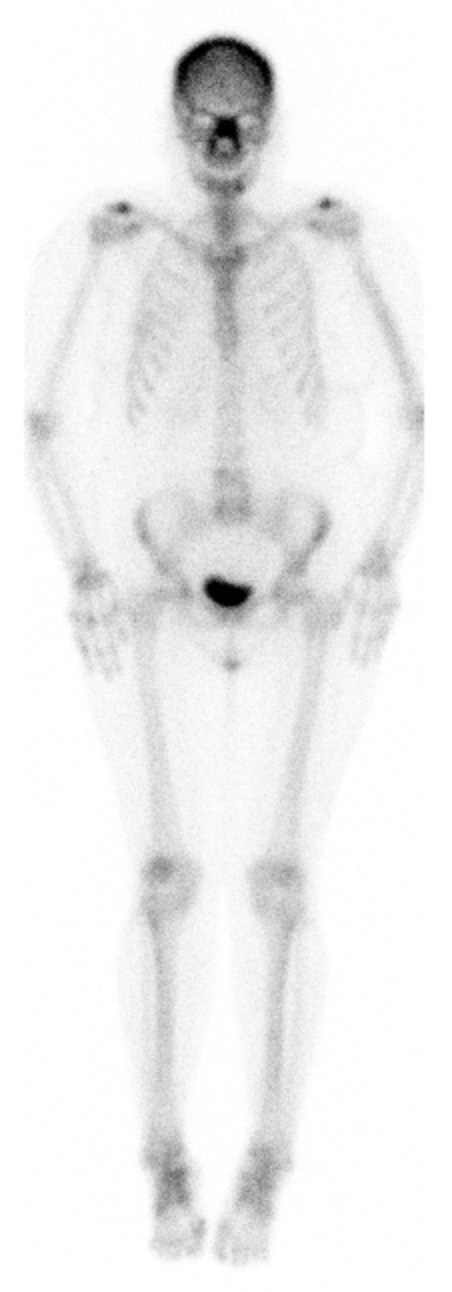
Anterior.
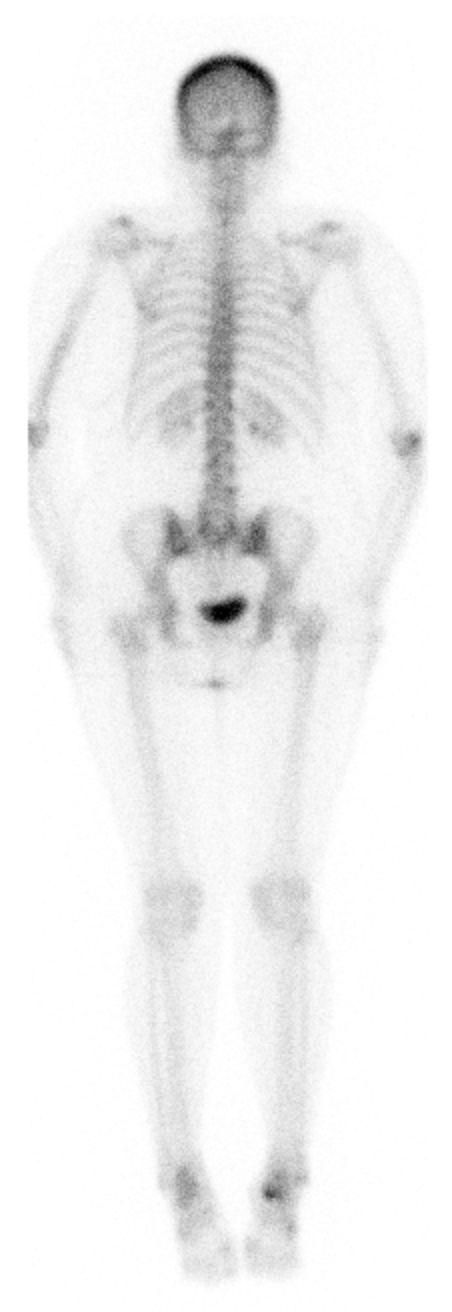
Posterior.
Whole-body bone scintigraphy with Tc-99m MDP.
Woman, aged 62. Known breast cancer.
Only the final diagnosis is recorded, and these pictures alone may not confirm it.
Diagnosis: no bone metastases